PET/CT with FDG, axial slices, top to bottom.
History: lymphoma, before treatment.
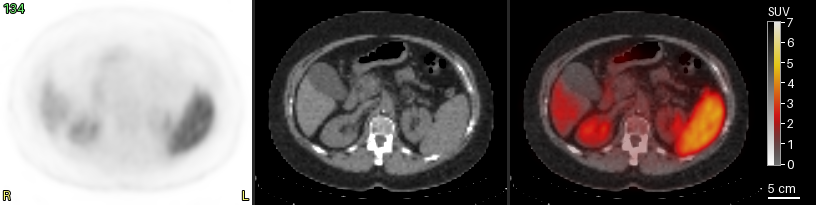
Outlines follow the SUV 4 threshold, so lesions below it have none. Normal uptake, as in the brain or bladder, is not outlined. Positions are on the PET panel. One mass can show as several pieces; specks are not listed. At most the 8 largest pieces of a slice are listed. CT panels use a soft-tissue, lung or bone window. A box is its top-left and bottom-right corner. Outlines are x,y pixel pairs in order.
Slice 134, abdomen:
- In the spleen, box (180, 133), (187, 143), SUVmax 4.1
- In the spleen, outline [198,101,197,114,192,118,190,130,194,130,197,125,195,119,197,116,200,120,210,116,210,108,203,111,202,103], SUVmax 4.3
- In the spleen, box (192, 132), (199, 142), SUVmax 4.3
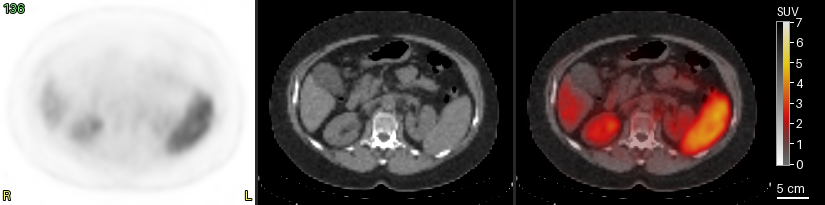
Slice 136, abdomen:
- In the spleen, box (182, 132), (200, 140), SUVmax 4.2
- In the spleen, outline [203,105,197,111,197,119,201,123,211,108], SUVmax 4.5
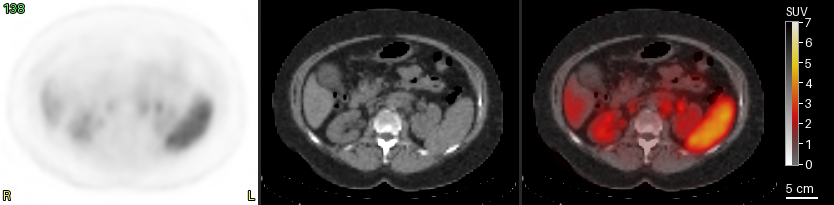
Slice 138, abdomen:
- In the spleen, box (183, 130), (195, 142), SUVmax 4.1
- In the spleen, box (198, 112), (208, 120), SUVmax 4.3
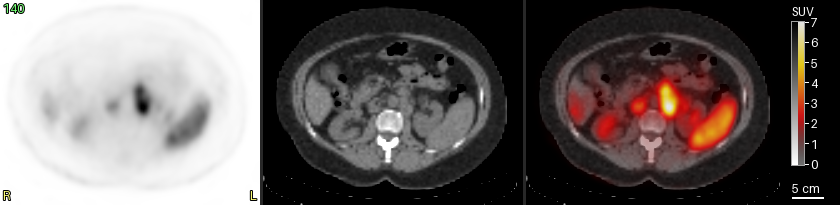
Slice 140, abdomen:
- On the left, box (135, 85), (150, 115), SUVmax 7.2
- On the left, box (170, 135), (178, 143), SUVmax 4.5
- On the left, box (180, 127), (190, 138), SUVmax 4.3
- On the left, box (195, 112), (205, 128), SUVmax 4.3
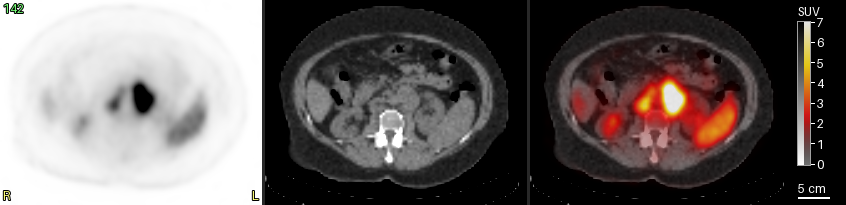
Slice 142, abdomen:
- On the right, box (110, 97), (120, 110), SUVmax 5.4
- On the left, outline [136,82,132,86,132,104,138,115,147,115,155,107,155,93,145,83], SUVmax 10.4
- On the left, box (180, 130), (187, 135), SUVmax 4.2
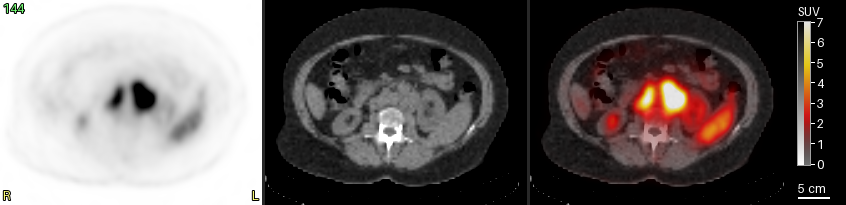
Slice 144, abdomen:
- Near the midline, box (110, 87), (125, 110), SUVmax 7.4
- On the left, outline [135,80,130,85,132,104,138,113,148,113,157,105,157,95,142,80], SUVmax 11.1
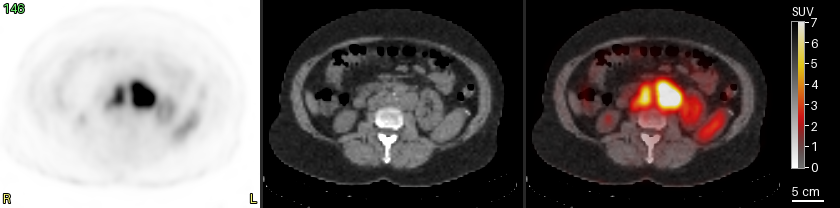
Slice 146, abdomen:
- Near the midline, box (112, 88), (125, 105), SUVmax 6.5
- On the left, outline [133,80,130,83,132,104,136,108,152,108,157,100,155,93,145,83], SUVmax 10.8
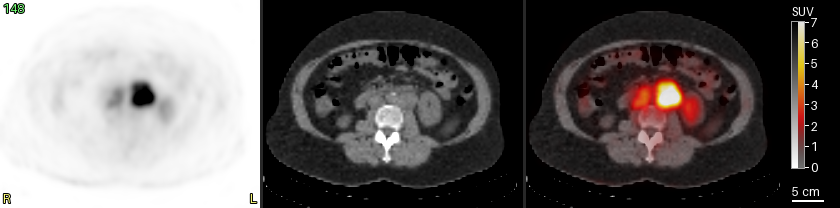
Slice 148, abdomen: tumour on the left, outline [135,83,132,86,130,102,136,108,152,105,155,102,153,89,147,83], SUVmax 11.0.
These slices show tumour at the level of the abdomen, partly in the spleen, on both sides; the highest SUV on them is 11.1.
Histology: follicular lymphoma.